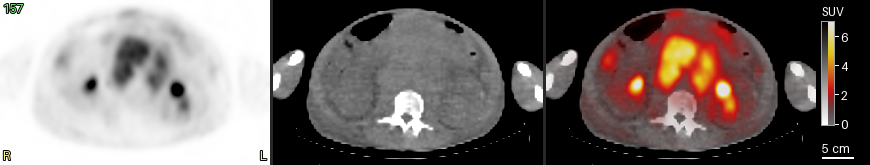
Axial 18F-FDG PET/CT slices; each shows PET in inverted grey, CT and fused PET/CT.
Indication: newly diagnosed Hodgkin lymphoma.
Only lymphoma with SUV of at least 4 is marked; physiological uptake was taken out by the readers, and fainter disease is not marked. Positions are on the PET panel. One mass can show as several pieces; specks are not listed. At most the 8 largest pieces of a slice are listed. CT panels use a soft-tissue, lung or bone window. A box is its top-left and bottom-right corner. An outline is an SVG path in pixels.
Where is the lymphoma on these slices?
Slice 157, abdomen: tumour near the midline, outline M128 38L117 51L115 79L121 85L133 76V66L142 65L150 54L146 42Z, SUVmax 6.2; on the left, outline M158 55L155 61L157 71L148 78L154 88L163 79L167 67L165 58Z, SUVmax 5.3.
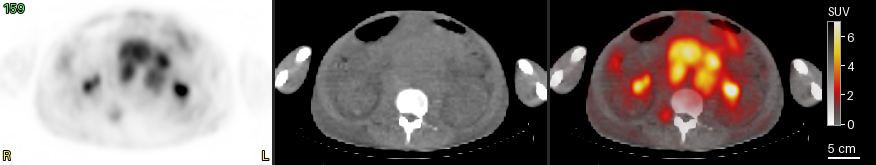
Slice 159, abdomen: tumour near the midline, outline M126 42L120 50V60L125 64L122 66V79L129 80L135 74V66L138 63L153 60L155 66L147 73V84L157 87L162 82V72L170 67V58L163 52H156L154 55L146 42Z, SUVmax 6.7.
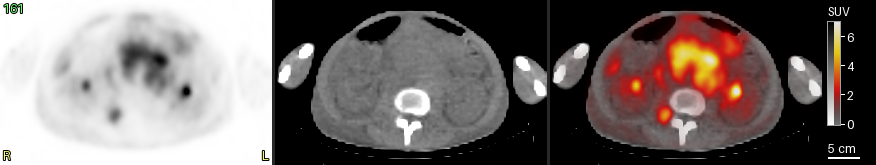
Slice 161, abdomen: tumour mainly on the left, crossing the midline, outline M132 42L122 48V54L125 56L122 58V64L125 70H132L142 60L147 64V82L158 80L160 85H164L165 78L162 76V72L167 67V55L159 50H149L144 45H136Z, SUVmax 6.9.
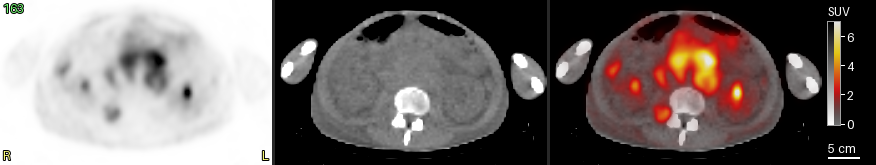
Slice 163, abdomen: tumour mainly on the left, crossing the midline, outline M130 50L120 60L125 70H132L137 59L141 58L150 69L147 73V84L152 85L156 78H159L160 85L165 84L167 60L159 50L138 52Z, SUVmax 7.6.
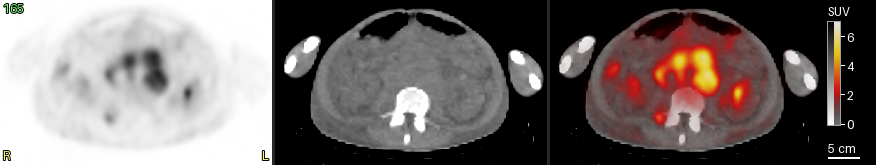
Slice 165, abdomen: tumour near the midline, box (122, 55), (137, 70), SUVmax 5.6; on the left, outline M148 50L142 56L145 65L150 69L145 82L153 90H162L167 85V78L160 66L162 61L160 53L157 50Z, SUVmax 6.1.
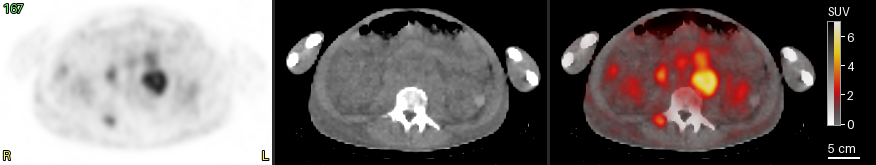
Slice 167, abdomen: tumour on the left, outline M153 70L142 78V82L159 96L167 85V78L165 73Z, SUVmax 6.1.
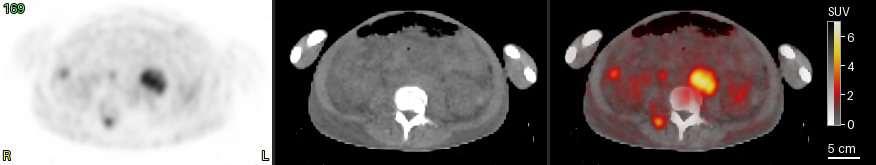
Slice 169, abdomen: tumour on the left, box (142, 70), (165, 93), SUVmax 6.2.
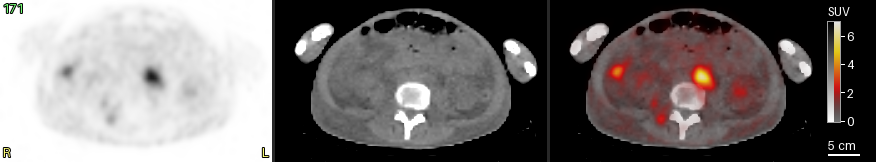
Slice 171, abdomen: tumour on the left, box (145, 70), (160, 82), SUVmax 6.4.
These slices show tumour at the level of the abdomen; the highest SUV on them is 7.6.